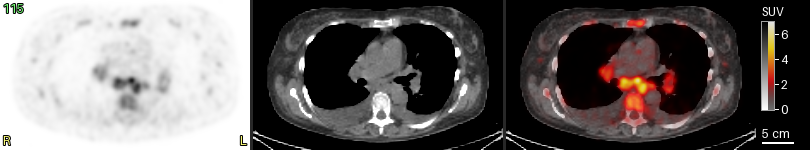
Axial 18F-FDG PET/CT slices; each shows PET in inverted grey, CT and fused PET/CT.
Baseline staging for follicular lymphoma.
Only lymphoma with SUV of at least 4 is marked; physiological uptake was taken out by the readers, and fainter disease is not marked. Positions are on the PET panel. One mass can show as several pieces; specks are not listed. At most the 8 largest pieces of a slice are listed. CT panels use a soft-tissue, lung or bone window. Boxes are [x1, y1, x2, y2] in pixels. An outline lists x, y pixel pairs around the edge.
Slice 115, chest: tumour in the mediastinum, near the midline, outline [117, 78, 115, 80, 115, 87, 129, 84, 134, 92, 139, 92, 140, 84, 135, 82, 135, 78, 129, 78, 124, 82], SUVmax 6.4.
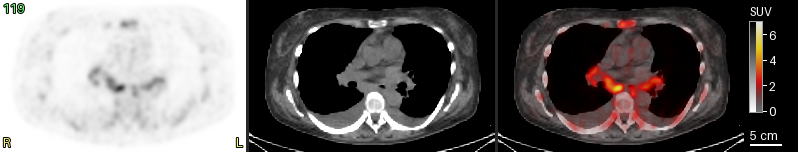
Slice 119, chest: tumour in the mediastinum, near the midline, box [115, 85, 123, 91], SUVmax 5.9.
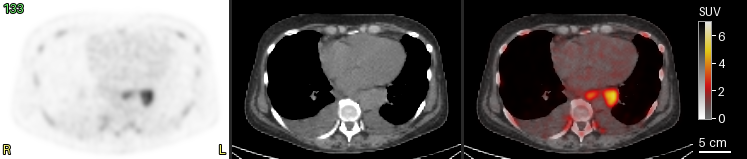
Slice 133, chest: tumour on the left, box [142, 91, 152, 103], SUVmax 5.3.
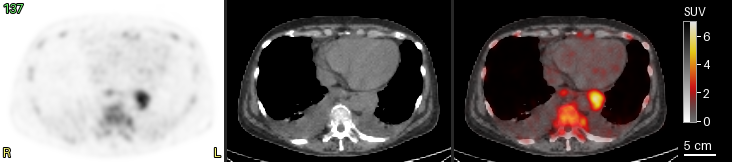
Slice 137, chest: tumour on the left, box [137, 92, 149, 107], SUVmax 6.4.
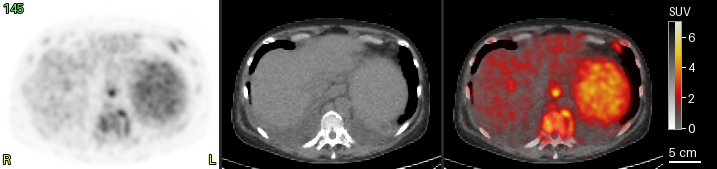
Slice 145, diaphragm:
- On the left, outline [137, 84, 140, 90, 140, 95, 145, 102, 145, 101, 144, 95, 151, 95, 152, 85, 145, 87, 144, 84], SUVmax 4.8
- In the spleen, box [157, 82, 169, 94], SUVmax 4.4
- In the spleen, box [165, 79, 171, 85], SUVmax 4.5
- In the spleen, box [166, 101, 176, 111], SUVmax 4.3
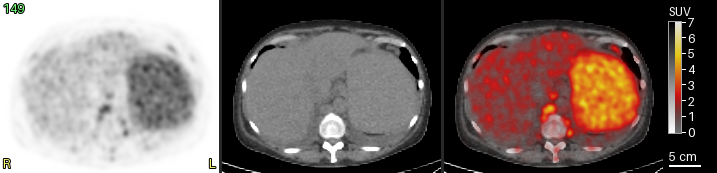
Slice 149, abdomen:
- On the left, outline [130, 74, 130, 79, 133, 82, 130, 86, 132, 91, 135, 91, 136, 79, 139, 80, 141, 86, 147, 87, 147, 81, 141, 75], SUVmax 4.7
- On the left, box [132, 63, 140, 70], SUVmax 4.6
- On the left, box [135, 96, 145, 115], SUVmax 5.4
- On the left, outline [158, 60, 159, 65, 161, 66, 160, 68, 155, 67, 152, 63, 142, 65, 142, 72, 144, 74, 148, 74, 152, 69, 156, 72, 155, 75, 149, 75, 152, 85, 144, 93, 144, 96, 147, 98, 148, 96, 154, 96, 156, 94, 154, 91, 155, 89, 156, 91, 161, 91, 165, 96, 168, 96, 168, 103, 171, 103, 173, 101, 173, 93, 166, 88, 166, 82, 162, 84, 159, 81, 157, 77, 159, 73, 161, 70, 166, 77, 171, 80, 171, 85, 178, 91, 183, 91, 185, 89, 183, 85, 185, 81, 181, 79, 180, 67, 178, 65, 173, 67, 173, 71, 172, 72, 168, 69, 171, 67, 171, 62, 165, 63, 162, 60], SUVmax 5.6
- In the spleen, outline [157, 103, 156, 108, 151, 110, 151, 113, 147, 117, 149, 127, 153, 122, 156, 127, 159, 127, 159, 123, 163, 119, 161, 111, 163, 109, 163, 104], SUVmax 5.0
- In the spleen, box [166, 108, 176, 122], SUVmax 4.7
- In the spleen, box [178, 94, 190, 108], SUVmax 4.9
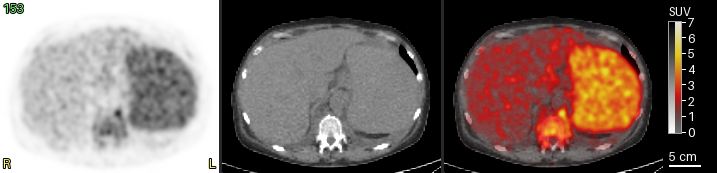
Slice 153, abdomen:
- On the left, box [115, 110, 121, 120], SUVmax 5.9
- On the left, outline [134, 50, 132, 57, 127, 58, 130, 71, 131, 71, 134, 62, 140, 63, 140, 60, 137, 59, 139, 54], SUVmax 4.6
- On the left, outline [147, 64, 144, 70, 139, 70, 132, 73, 139, 79, 147, 79, 150, 74, 156, 74, 162, 81, 171, 82, 168, 86, 164, 86, 162, 84, 157, 84, 154, 81, 149, 81, 143, 92, 140, 89, 135, 89, 137, 103, 133, 107, 130, 115, 130, 120, 134, 125, 139, 123, 137, 119, 140, 116, 142, 118, 143, 122, 150, 122, 152, 120, 149, 114, 152, 111, 152, 105, 152, 104, 149, 108, 147, 108, 146, 113, 143, 113, 140, 110, 139, 105, 145, 98, 151, 97, 151, 93, 154, 89, 155, 91, 152, 97, 157, 102, 162, 113, 161, 115, 156, 115, 154, 117, 154, 120, 158, 122, 168, 114, 168, 110, 163, 107, 164, 97, 168, 95, 168, 92, 173, 87, 180, 85, 180, 81, 175, 78, 175, 76, 178, 73, 177, 70, 173, 70, 173, 74, 169, 77, 166, 74, 166, 69, 164, 67, 157, 67, 154, 70], SUVmax 5.6
- On the left, outline [158, 51, 156, 53, 156, 63, 161, 61, 162, 58, 167, 57, 166, 63, 171, 65, 173, 63, 171, 59, 171, 53], SUVmax 5.0
- In the spleen, box [164, 120, 169, 127], SUVmax 4.4
- In the spleen, box [176, 108, 185, 125], SUVmax 5.0
- In the spleen, box [178, 89, 190, 98], SUVmax 5.3
- On the left, box [182, 70, 190, 78], SUVmax 4.5
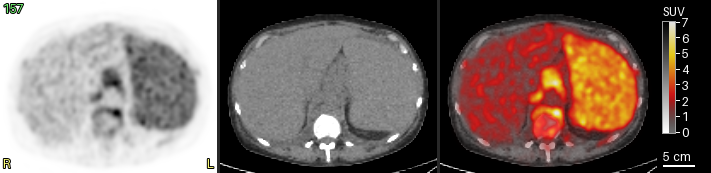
Slice 157, abdomen:
- On the right, box [94, 93, 101, 99], SUVmax 5.1
- Near the midline, box [103, 70, 121, 91], SUVmax 6.9
- On the left, box [106, 108, 121, 118], SUVmax 7.3
- On the left, box [126, 45, 133, 55], SUVmax 5.4
- On the left, outline [154, 43, 154, 45, 148, 51, 142, 48, 140, 50, 143, 54, 132, 63, 132, 69, 137, 70, 140, 73, 139, 74, 137, 74, 133, 72, 132, 75, 132, 81, 135, 83, 135, 96, 141, 98, 143, 91, 144, 91, 147, 95, 145, 98, 145, 109, 147, 112, 141, 113, 137, 111, 137, 118, 140, 125, 145, 125, 148, 120, 150, 123, 154, 123, 159, 126, 162, 120, 162, 116, 155, 116, 154, 113, 150, 111, 150, 108, 154, 104, 149, 95, 152, 88, 148, 87, 146, 89, 144, 86, 145, 80, 148, 77, 153, 80, 159, 78, 160, 72, 164, 75, 169, 74, 167, 69, 162, 69, 160, 65, 150, 65, 147, 62, 147, 54, 157, 48, 155, 42], SUVmax 5.8
- In the spleen, outline [181, 62, 178, 74, 179, 79, 177, 79, 174, 75, 169, 80, 173, 84, 178, 82, 183, 89, 183, 91, 176, 94, 176, 98, 169, 103, 167, 101, 169, 94, 162, 96, 161, 98, 158, 93, 154, 96, 154, 101, 157, 104, 166, 106, 172, 111, 178, 105, 181, 109, 179, 117, 181, 120, 179, 123, 183, 125, 190, 118, 185, 104, 181, 103, 179, 101, 187, 91, 192, 90, 191, 89, 189, 89, 183, 83, 183, 82, 186, 80, 186, 63], SUVmax 5.4
- In the spleen, box [157, 81, 166, 89], SUVmax 4.7
- On the left, box [159, 46, 167, 58], SUVmax 4.7
These slices show tumour from the chest to the abdomen, partly in the spleen, on both sides; the highest SUV on them is 7.3.